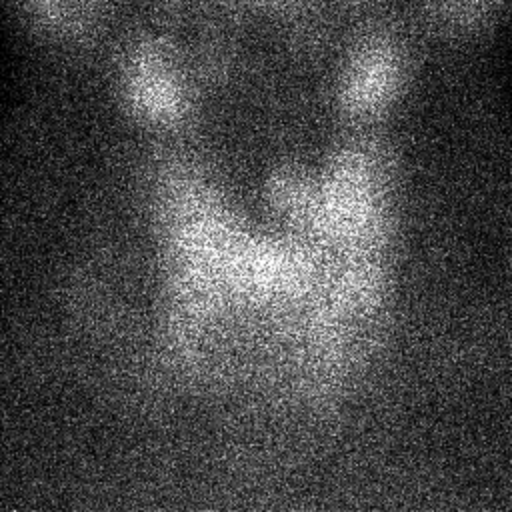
Anterior projection.
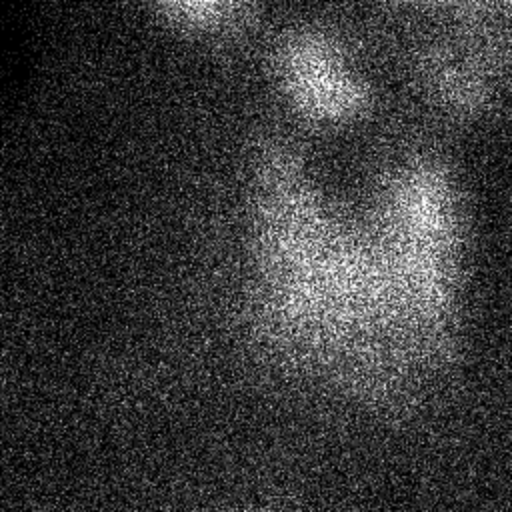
Right anterior oblique (RAO) projection.
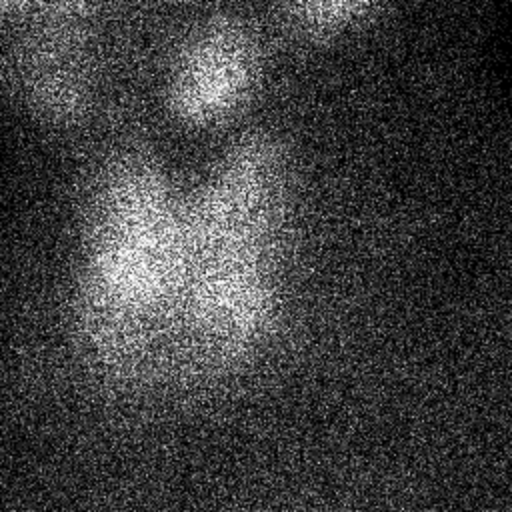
Left anterior oblique (LAO) projection.
Thyroid scintigraphy with Tc-99m pertechnetate.
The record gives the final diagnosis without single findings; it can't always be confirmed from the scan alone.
Reported diagnosis: multinodular goiter.